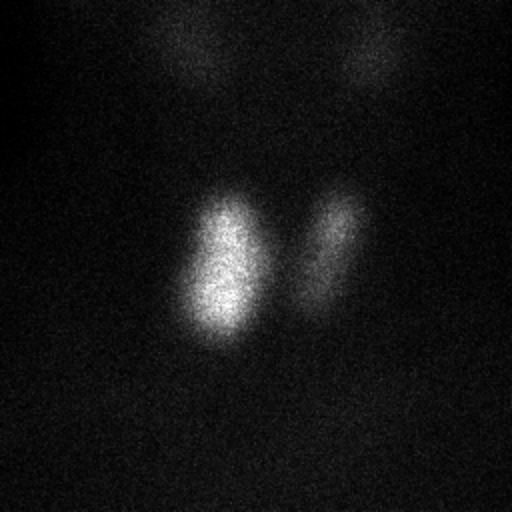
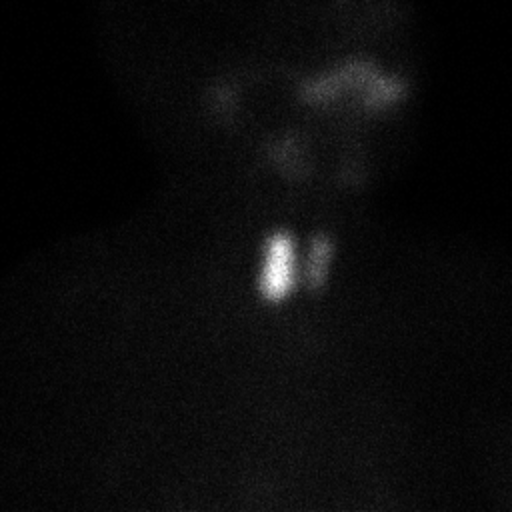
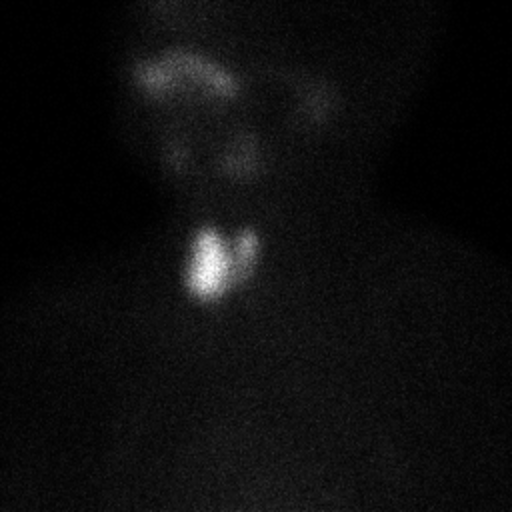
Thyroid scintigraphy with Tc-99m pertechnetate.
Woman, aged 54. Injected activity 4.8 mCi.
Anterior, right anterior oblique and left anterior oblique views.
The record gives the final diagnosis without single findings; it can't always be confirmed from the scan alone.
Conclusion: multinodular goiter.